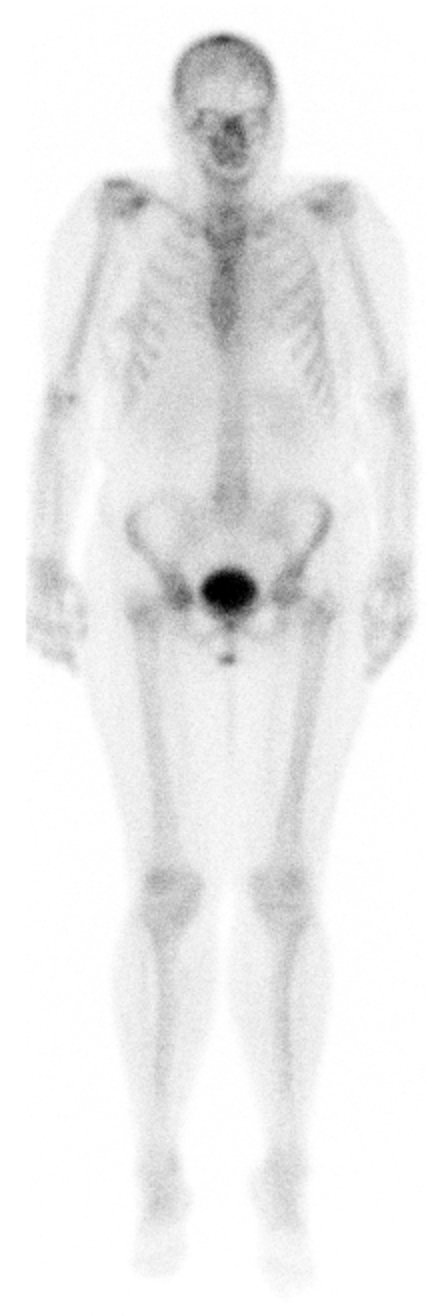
Anterior view.
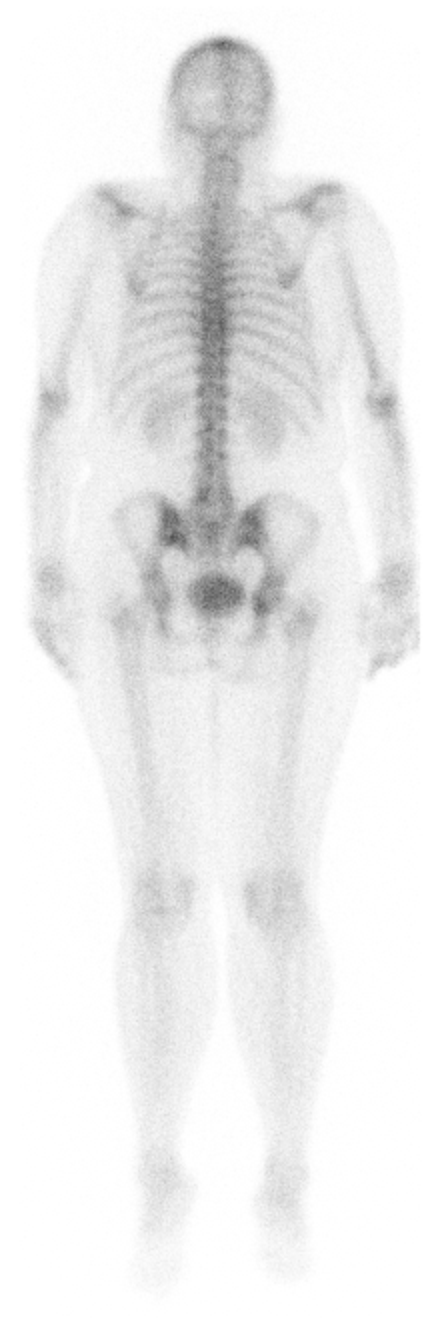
Posterior view.
Bone scintigraphy of the whole body.
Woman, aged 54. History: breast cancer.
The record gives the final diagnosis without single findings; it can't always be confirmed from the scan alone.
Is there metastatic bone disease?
Yes, bone metastases.